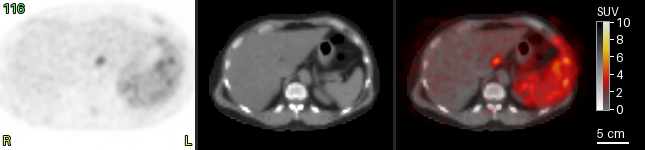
FDG PET/CT cross-sections from the top down: PET, CT and both together.
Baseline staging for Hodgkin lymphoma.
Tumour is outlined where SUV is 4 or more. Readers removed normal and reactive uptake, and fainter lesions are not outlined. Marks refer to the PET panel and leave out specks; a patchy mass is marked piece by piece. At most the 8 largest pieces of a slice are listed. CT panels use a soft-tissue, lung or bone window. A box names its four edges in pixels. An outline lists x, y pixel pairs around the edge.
Slice 116, abdomen: tumour near the midline, box left=97, top=58, right=105, bottom=65, SUVmax 5.3; in the spleen, outline [169, 56, 166, 62, 161, 60, 155, 69, 161, 75, 165, 74, 163, 69, 167, 65, 176, 64], SUVmax 5.5.
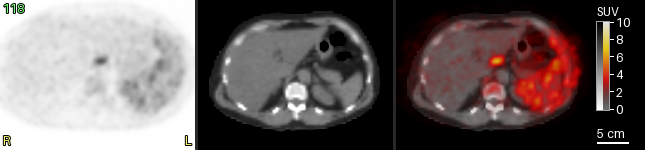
Slice 118, abdomen: tumour near the midline, box left=95, top=57, right=108, bottom=65, SUVmax 6.9; on the left, box left=125, top=82, right=130, bottom=93, SUVmax 4.6; on the left, box left=132, top=82, right=138, bottom=90, SUVmax 5.0; in the spleen, box left=137, top=97, right=145, bottom=105, SUVmax 5.2; in the spleen, box left=147, top=72, right=155, bottom=83, SUVmax 5.3; on the left, box left=155, top=40, right=160, bottom=45, SUVmax 4.2; in the spleen, box left=155, top=60, right=165, bottom=70, SUVmax 5.3.
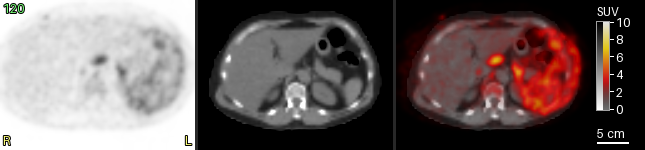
Slice 120, abdomen: tumour near the midline, box left=93, top=55, right=107, bottom=65, SUVmax 6.9; on the left, box left=117, top=65, right=127, bottom=80, SUVmax 6.1; on the left, outline [129, 87, 127, 94, 130, 96, 131, 105, 136, 103, 138, 110, 144, 108, 146, 113, 151, 113, 155, 108, 148, 106, 148, 101, 144, 97, 131, 95, 133, 89], SUVmax 5.5; in the spleen, outline [158, 59, 150, 76, 142, 81, 143, 85, 152, 87, 155, 84, 155, 74, 164, 66], SUVmax 5.2; on the left, box left=155, top=40, right=165, bottom=50, SUVmax 5.3; on the left, box left=175, top=47, right=180, bottom=55, SUVmax 4.6.
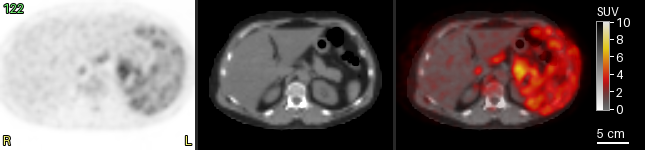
Slice 122, abdomen: tumour on the left, outline [121, 60, 117, 66, 117, 74, 123, 83, 131, 73, 137, 76, 135, 86, 127, 90, 127, 91, 134, 93, 149, 79, 143, 76, 139, 67, 134, 67, 127, 60], SUVmax 7.1; on the left, outline [143, 95, 134, 97, 130, 104, 136, 111, 148, 99, 147, 95], SUVmax 5.3; on the left, box left=137, top=30, right=145, bottom=35, SUVmax 4.4; in the spleen, box left=147, top=105, right=155, bottom=115, SUVmax 4.5; on the left, box left=152, top=40, right=165, bottom=48, SUVmax 5.2; in the spleen, box left=152, top=65, right=158, bottom=75, SUVmax 5.0; in the spleen, box left=160, top=87, right=167, bottom=100, SUVmax 4.4; on the left, box left=172, top=48, right=180, bottom=55, SUVmax 4.5.
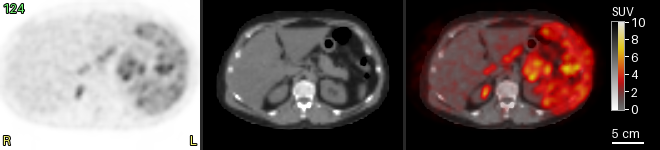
Slice 124, abdomen: tumour on the right, box left=77, top=87, right=83, bottom=97, SUVmax 6.6; on the left, outline [129, 57, 117, 69, 117, 74, 122, 76, 125, 83, 133, 76, 136, 67, 138, 76, 145, 72, 144, 65, 139, 65, 137, 60], SUVmax 7.2; on the left, box left=135, top=27, right=145, bottom=35, SUVmax 5.6; on the left, box left=137, top=97, right=150, bottom=107, SUVmax 5.5; in the spleen, box left=140, top=82, right=148, bottom=93, SUVmax 4.9; in the spleen, outline [178, 50, 169, 62, 163, 61, 165, 53, 157, 56, 160, 61, 155, 66, 155, 72, 158, 75, 169, 75, 175, 69, 177, 60, 182, 65, 185, 61, 179, 59, 185, 54, 184, 50], SUVmax 7.4; on the left, box left=157, top=40, right=165, bottom=47, SUVmax 4.9; in the spleen, outline [173, 83, 168, 90, 175, 94, 174, 97, 169, 98, 170, 99, 177, 100, 183, 89], SUVmax 5.1.
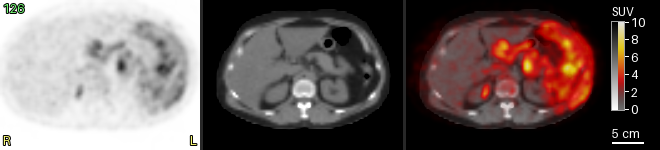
Slice 126, abdomen: tumour near the midline, outline [96, 40, 90, 48, 90, 54, 94, 58, 104, 60, 107, 55, 100, 56, 103, 44], SUVmax 6.6; on the left, box left=107, top=42, right=125, bottom=53, SUVmax 5.3; on the left, box left=117, top=50, right=130, bottom=75, SUVmax 8.7; on the left, box left=137, top=22, right=150, bottom=33, SUVmax 5.1; in the spleen, outline [141, 82, 141, 88, 149, 88, 152, 91, 153, 100, 161, 98, 165, 92, 164, 85, 154, 87, 151, 82], SUVmax 5.7; on the left, outline [146, 32, 143, 37, 146, 40, 151, 40, 160, 52, 160, 58, 153, 70, 157, 74, 158, 80, 167, 80, 173, 74, 178, 59, 171, 56, 173, 53, 168, 51, 167, 40], SUVmax 8.5; in the spleen, outline [175, 83, 172, 86, 172, 96, 165, 101, 166, 108, 176, 103, 185, 92, 185, 83, 179, 85], SUVmax 6.0; in the spleen, box left=177, top=70, right=185, bottom=80, SUVmax 5.2.
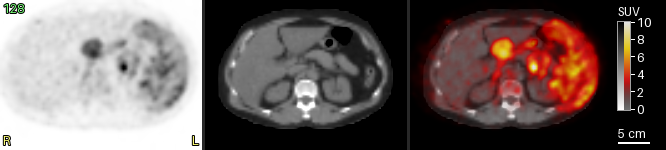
Slice 128, abdomen: tumour near the midline, box left=82, top=40, right=102, bottom=60, SUVmax 8.5; on the left, box left=115, top=40, right=127, bottom=48, SUVmax 5.9; on the left, outline [120, 55, 120, 63, 117, 66, 124, 75, 130, 66, 120, 54], SUVmax 10.5; on the left, box left=130, top=55, right=140, bottom=77, SUVmax 5.1; in the spleen, outline [143, 20, 142, 27, 145, 29, 140, 37, 145, 40, 153, 40, 159, 50, 156, 57, 150, 58, 152, 64, 145, 68, 145, 75, 149, 77, 140, 83, 140, 87, 152, 96, 153, 100, 159, 100, 165, 91, 165, 84, 170, 79, 170, 74, 176, 75, 180, 80, 162, 104, 166, 108, 171, 108, 180, 99, 187, 85, 187, 78, 177, 71, 177, 67, 182, 60, 174, 60, 172, 50, 166, 52, 162, 48, 167, 35, 164, 35, 153, 22], SUVmax 7.5.
On these slices: tumour at the level of the abdomen, partly in the spleen, on both sides, SUVmax 10.5.